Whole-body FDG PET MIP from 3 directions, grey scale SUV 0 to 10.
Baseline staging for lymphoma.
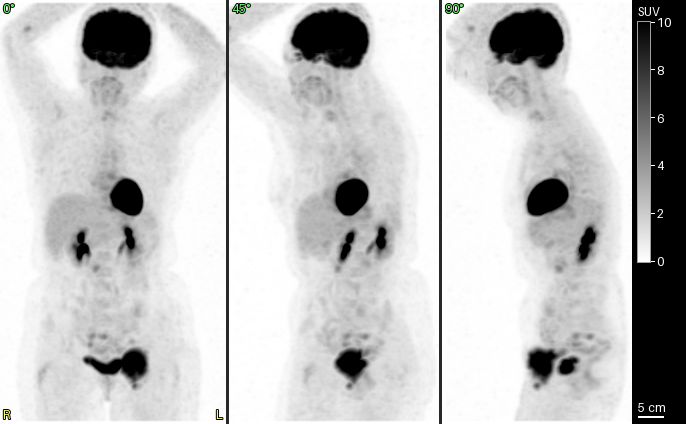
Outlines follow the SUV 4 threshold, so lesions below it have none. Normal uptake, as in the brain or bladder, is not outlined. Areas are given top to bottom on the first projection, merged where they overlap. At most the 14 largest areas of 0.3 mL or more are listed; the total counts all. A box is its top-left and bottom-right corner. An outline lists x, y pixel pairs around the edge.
1. Outline [132, 347, 124, 351, 124, 354, 118, 359, 118, 369, 126, 379, 130, 380, 132, 389, 136, 389, 138, 383, 136, 382, 140, 381, 148, 373, 148, 355, 146, 351, 143, 351, 140, 347]: in the groin or lower iliac region, on the left, 119 mL, SUVmax 13.2.
Total metabolic tumour volume: 119 mL. SUVmax 13.2. All outlined disease lies below the diaphragm.
Tissue diagnosis: follicular lymphoma.